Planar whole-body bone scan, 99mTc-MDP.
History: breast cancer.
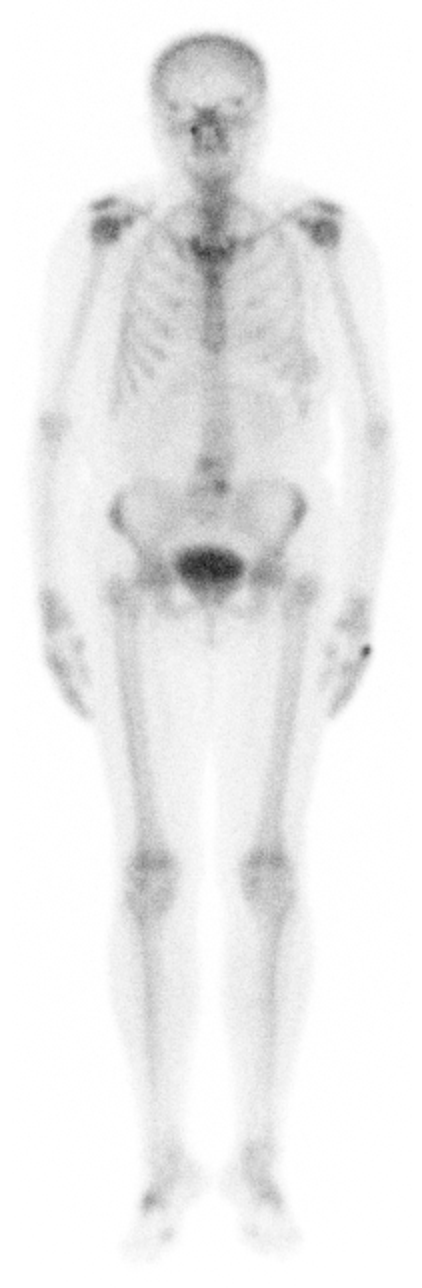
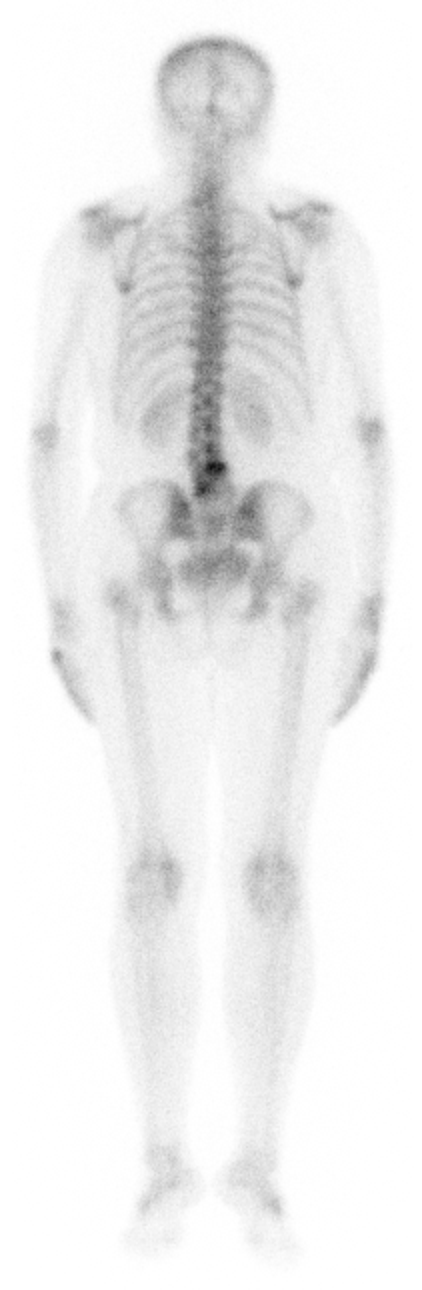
Anterior and posterior views.
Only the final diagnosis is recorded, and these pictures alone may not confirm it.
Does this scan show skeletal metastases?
No bone metastases.